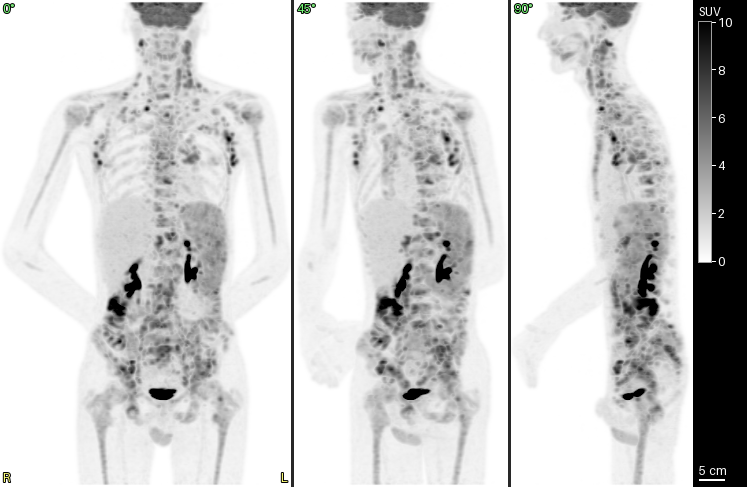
18F-FDG PET projections (MIP), front view first, scale to SUV 10.
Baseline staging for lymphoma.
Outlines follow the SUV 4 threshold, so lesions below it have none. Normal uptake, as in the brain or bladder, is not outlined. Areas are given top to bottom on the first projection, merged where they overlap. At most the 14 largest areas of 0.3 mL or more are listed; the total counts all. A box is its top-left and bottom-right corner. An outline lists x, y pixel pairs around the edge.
1. Box (183, 40), (191, 61): at the level of the neck, on the left, 5.1 mL, SUVmax 6.2.
2. Box (224, 130), (233, 145): in the axilla, on the left, 3.3 mL, SUVmax 11.3.
3. Outline [231, 147, 232, 153, 229, 160, 231, 162, 231, 166, 234, 167, 238, 164, 238, 160, 235, 158, 236, 154, 235, 150]: at the level of the chest, on the left, 3.7 mL, SUVmax 9.8.
4. Outline [181, 149, 180, 150, 182, 153, 185, 153, 187, 156, 186, 159, 183, 159, 183, 163, 194, 164, 196, 161, 198, 161, 199, 156, 197, 153, 189, 154, 187, 151]: at the level of the chest, on the left, 5.3 mL, SUVmax 6.6.
5. Box (157, 151), (169, 161): in bone, at the level of the chest, near the midline, 2.8 mL, SUVmax 6.2.
6. Outline [172, 227, 171, 233, 165, 233, 165, 238, 171, 243, 177, 240, 176, 233, 173, 230, 173, 228]: in bone, at the level of the abdomen, on the left, 6.1 mL, SUVmax 8.1.
7. Outline [157, 236, 158, 240, 154, 246, 159, 251, 164, 244, 164, 240, 162, 236]: at the level of the abdomen, near the midline, 3.6 mL, SUVmax 7.8.
8. Outline [221, 238, 216, 239, 213, 248, 203, 256, 207, 262, 210, 263, 212, 267, 216, 267, 219, 261, 225, 262, 225, 257, 220, 256, 221, 251, 218, 249, 223, 247, 223, 243, 221, 242, 224, 241, 224, 238]: at the level of the abdomen, on the left, 14 mL, SUVmax 6.0.
9. Outline [175, 277, 172, 280, 168, 279, 169, 286, 167, 288, 164, 286, 164, 284, 158, 284, 156, 287, 153, 284, 149, 285, 154, 290, 153, 295, 153, 296, 156, 292, 157, 293, 156, 302, 159, 302, 165, 295, 165, 296, 164, 300, 166, 304, 164, 305, 159, 303, 155, 307, 155, 310, 153, 311, 155, 315, 158, 315, 162, 310, 172, 311, 173, 310, 175, 305, 173, 305, 171, 302, 172, 301, 171, 298, 173, 297, 174, 293, 173, 292, 175, 291, 173, 287, 173, 283, 177, 282, 179, 277]: at the level of the abdomen, near the midline, 22 mL, SUVmax 7.4.
10. Outline [165, 315, 159, 320, 155, 316, 146, 316, 144, 319, 144, 324, 140, 327, 139, 332, 140, 334, 144, 334, 147, 331, 146, 324, 149, 321, 150, 329, 170, 328, 172, 323, 170, 321, 166, 323, 164, 322, 164, 321, 168, 318, 168, 315]: at the level of the pelvis, mainly on the right, crossing the midline, 18 mL, SUVmax 7.8.
11. Outline [154, 334, 150, 336, 155, 342, 154, 346, 155, 346, 149, 347, 149, 351, 145, 354, 146, 354, 154, 354, 157, 357, 157, 358, 151, 360, 150, 364, 155, 364, 157, 362, 169, 362, 170, 360, 169, 358, 171, 356, 169, 354, 171, 352, 175, 352, 176, 354, 180, 354, 180, 347, 184, 344, 190, 346, 191, 349, 194, 349, 194, 344, 192, 344, 190, 341, 184, 341, 179, 344, 176, 344, 174, 347, 169, 346, 168, 345, 172, 339, 158, 338, 157, 339]: in bone, at the level of the pelvis, near the midline, 24 mL, SUVmax 7.8.
12. Outline [188, 351, 189, 356, 195, 357, 194, 364, 197, 369, 194, 372, 191, 379, 191, 383, 194, 385, 191, 387, 191, 391, 194, 392, 199, 384, 195, 382, 201, 378, 210, 377, 209, 371, 212, 368, 213, 364, 216, 365, 216, 361, 208, 359, 206, 362, 203, 360, 202, 361, 201, 356, 196, 356, 194, 351, 191, 352]: in bone, at the level of the pelvis, on the left, 21 mL, SUVmax 7.7.
13. Outline [130, 360, 127, 368, 126, 365, 119, 365, 117, 367, 118, 370, 117, 375, 122, 374, 123, 377, 130, 381, 125, 384, 132, 391, 136, 386, 135, 382, 131, 379, 132, 376, 135, 373, 135, 361]: at the level of the pelvis, on the right, 15 mL, SUVmax 8.8.
14. Box (127, 405), (138, 413): in bone, at the level of the pelvis, on the right, 2.6 mL, SUVmax 6.3.
Total metabolic tumour volume: 178 mL. SUVmax 11.3. Single readers measured 137 mL to 229 mL. Normal uptake next to the tumour had to be edited out by hand, and readers differed on the many small foci. Tumour above and below the diaphragm.
Tissue diagnosis: Hodgkin lymphoma.